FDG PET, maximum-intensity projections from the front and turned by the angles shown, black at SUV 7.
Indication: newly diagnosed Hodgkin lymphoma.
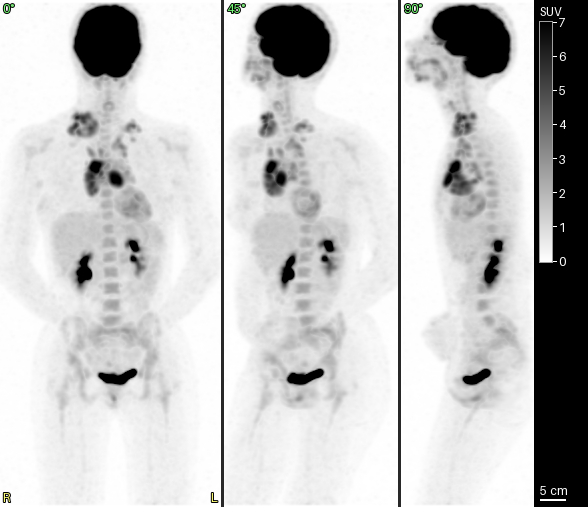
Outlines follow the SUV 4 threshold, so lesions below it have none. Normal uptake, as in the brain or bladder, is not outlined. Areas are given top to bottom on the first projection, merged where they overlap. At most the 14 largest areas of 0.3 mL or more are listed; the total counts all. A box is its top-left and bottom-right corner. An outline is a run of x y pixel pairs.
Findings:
From the neck to the thoracic inlet, on the right: 3.6 mL, SUVmax 6.4, box (75, 113), (91, 123).
At the level of the lower neck and thoracic inlet, on the right: 1.7 mL, SUVmax 5.3, outline 93 121 92 125 87 127 89 135 95 131 95 126 97 125.
At the level of the lower neck and thoracic inlet, on the right: 2.4 mL, SUVmax 6.1, outline 75 123 69 129 69 133 73 133 76 129 81 136 81 135 81 131 77 128 79 123.
At the level of the chest, on the right: 26 mL, SUVmax 9.1, outline 91 161 89 170 85 175 85 181 87 182 89 193 92 195 97 193 95 176 98 175 103 177 101 168 105 164 103 161.
At the level of the chest, on the left: 10 mL, SUVmax 8.2, box (109, 171), (123, 187).
Impression: TMTV 45 mL, highest SUV 9.1. Readers' values ranged from 45 mL to 61 mL. The outlined tumour is all above the diaphragm.